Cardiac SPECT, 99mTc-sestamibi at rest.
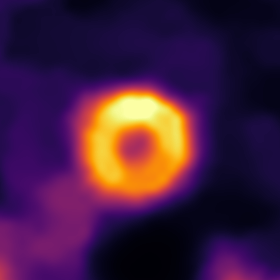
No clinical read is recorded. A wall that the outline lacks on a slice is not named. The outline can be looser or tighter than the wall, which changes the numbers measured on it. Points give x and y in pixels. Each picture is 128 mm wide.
Short axis, apical third.
Anterior wall at x=134, y=106, lateral wall at x=173, y=143, inferior wall at x=133, y=182 and septum at x=97, y=142.
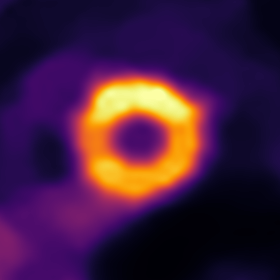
Mid-ventricular short-axis slice.
Anterior wall at x=138, y=93, lateral wall at x=185, y=137, inferior wall at x=138, y=183 and septum at x=91, y=137.
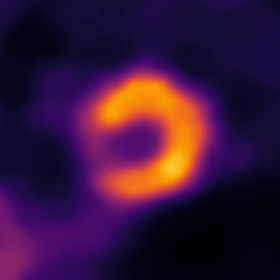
Short axis, basal third.
Anterior wall at x=144, y=92, lateral wall at x=187, y=137, inferior wall at x=144, y=183 and septum at x=97, y=137.
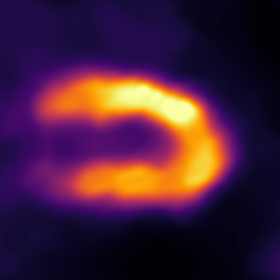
Vertical long axis.
Anterior wall at x=134, y=94, apex at x=202, y=143 and inferior wall at x=134, y=183.
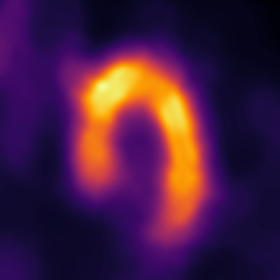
Horizontal long-axis slice.
Apex at x=135, y=78, lateral wall at x=185, y=145 and septum at x=92, y=145.